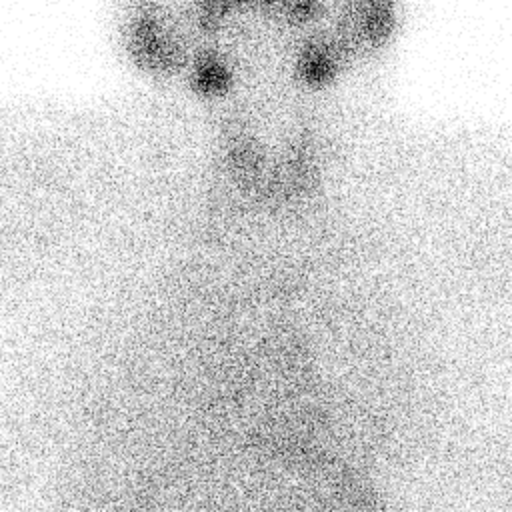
Anterior.
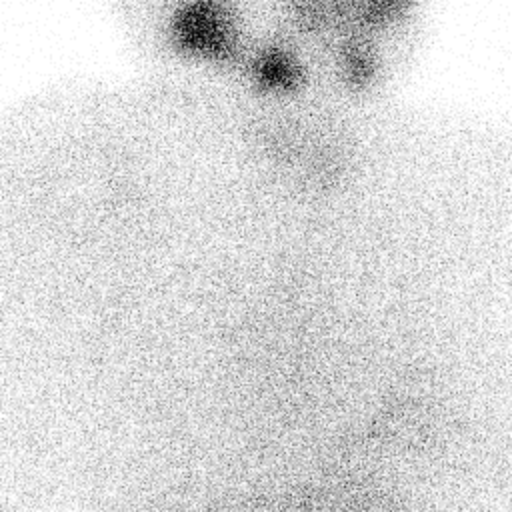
RAO.
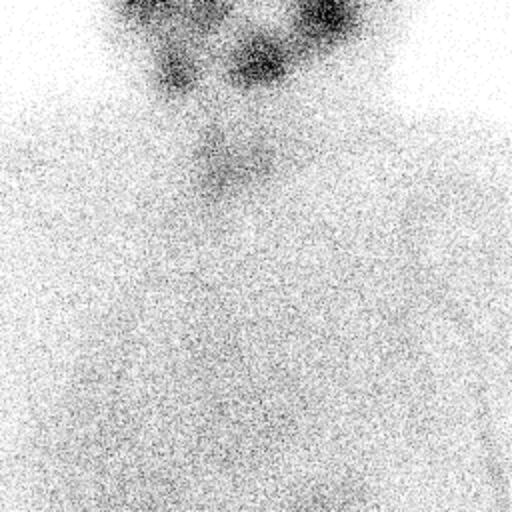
LAO.
Thyroid scintigraphy with Tc-99m pertechnetate.
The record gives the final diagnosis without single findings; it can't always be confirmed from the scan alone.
Diagnosis: diffuse goiter with subacute (de Quervain) thyroiditis.